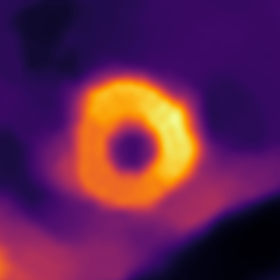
Myocardial perfusion SPECT with Tc-99m sestamibi at rest.
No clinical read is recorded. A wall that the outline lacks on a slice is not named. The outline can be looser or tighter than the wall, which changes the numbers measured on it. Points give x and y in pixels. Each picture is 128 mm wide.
Apical short-axis slice.
Anterior wall at x=139, y=96, lateral wall at x=180, y=138, inferior wall at x=140, y=191 and septum at x=90, y=138.
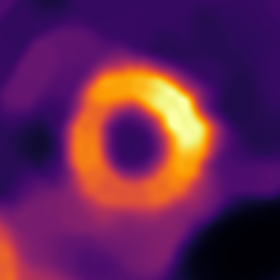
Short axis, mid-ventricle.
Anterior wall at x=141, y=84, lateral wall at x=192, y=136, inferior wall at x=141, y=196 and septum at x=84, y=136.
Mean counts as a share of the ventricle's peak: anterior wall 67%, lateral wall 75%, inferior wall 58% and septum 57%.
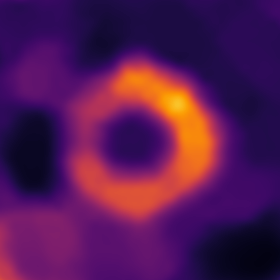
Short axis, basal third.
Anterior wall at x=145, y=82, lateral wall at x=197, y=135, inferior wall at x=145, y=195 and septum at x=85, y=134.
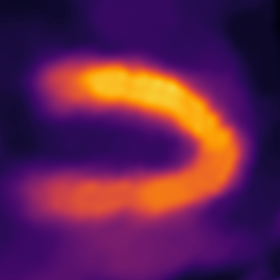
Vertical long axis.
Anterior wall at x=133, y=83, apex at x=217, y=142 and inferior wall at x=133, y=197.
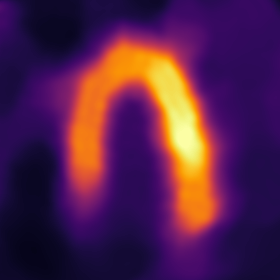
Horizontal long-axis slice.
Apex at x=133, y=61, lateral wall at x=192, y=147 and septum at x=84, y=146.